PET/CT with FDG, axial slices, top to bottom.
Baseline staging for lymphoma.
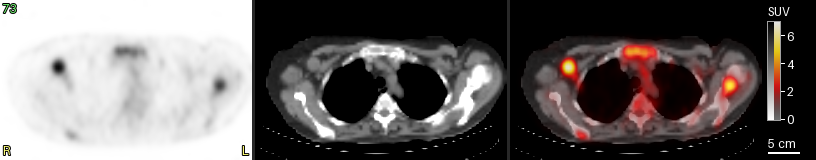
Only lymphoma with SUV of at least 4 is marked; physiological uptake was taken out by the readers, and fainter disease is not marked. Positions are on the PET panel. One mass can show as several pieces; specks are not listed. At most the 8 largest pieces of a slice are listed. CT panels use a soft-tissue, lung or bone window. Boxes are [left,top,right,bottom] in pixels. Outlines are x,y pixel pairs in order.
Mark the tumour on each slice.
Slice 73, chest: tumour in the axilla, on the right, box [52,60,65,73], SUVmax 6.7; in bone, on the left, box [215,80,225,90], SUVmax 5.3.
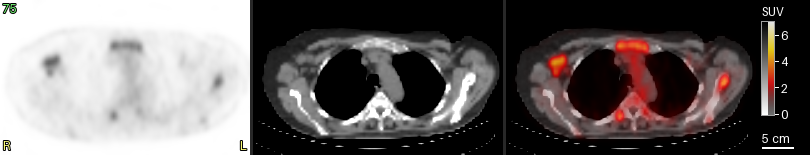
Slice 75, chest: tumour in the axilla, on the right, box [47,60,55,65], SUVmax 4.3.
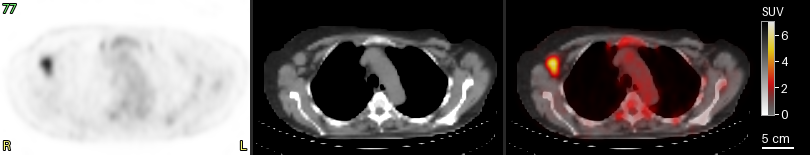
Slice 77, chest: tumour in the axilla, on the right, box [42,60,50,72], SUVmax 5.9.
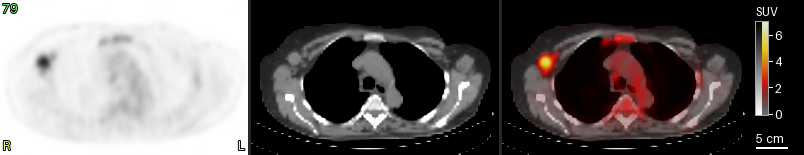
Slice 79, chest: tumour in the axilla, on the right, box [38,57,50,68], SUVmax 6.0.
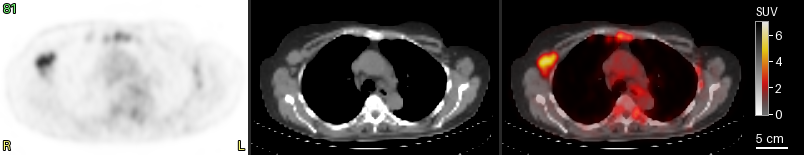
Slice 81, chest: tumour in the axilla, on the right, box [38,55,53,68], SUVmax 5.8.
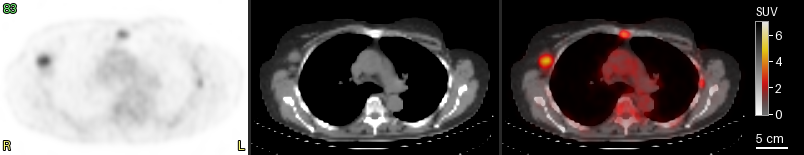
Slice 83, chest: tumour in the axilla, on the right, box [40,57,48,65], SUVmax 4.8.
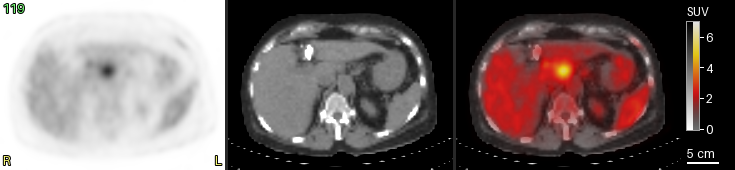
Slice 119, abdomen: tumour near the midline, box [102,65,113,78], SUVmax 5.7.
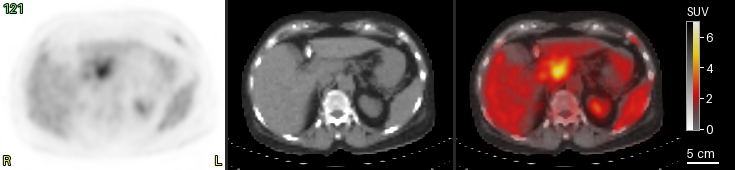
Slice 121, abdomen: tumour near the midline, box [95,62,110,78], SUVmax 5.8.
On these slices: tumour from the chest to the abdomen, partly in the axilla, on both sides, SUVmax 6.7.
Tissue diagnosis: follicular lymphoma.